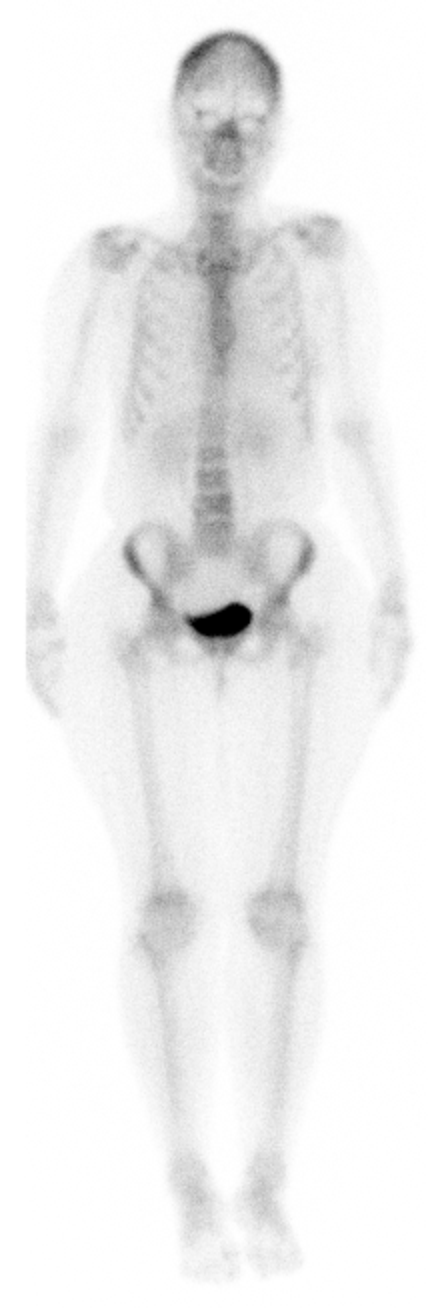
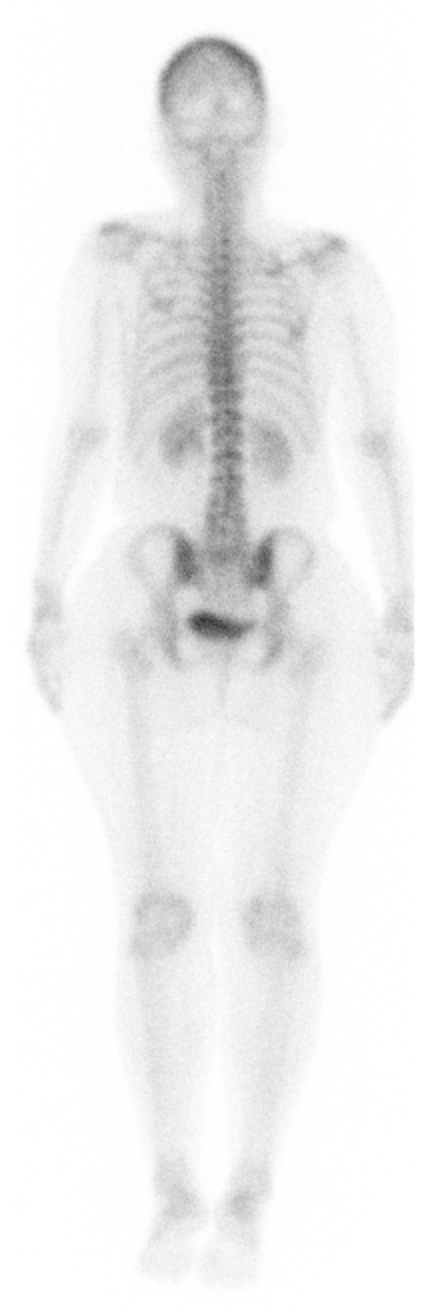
Planar whole-body bone scan, 99mTc-MDP.
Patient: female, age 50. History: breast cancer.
Anterior and posterior views.
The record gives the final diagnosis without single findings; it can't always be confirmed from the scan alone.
Impression: no bone metastases.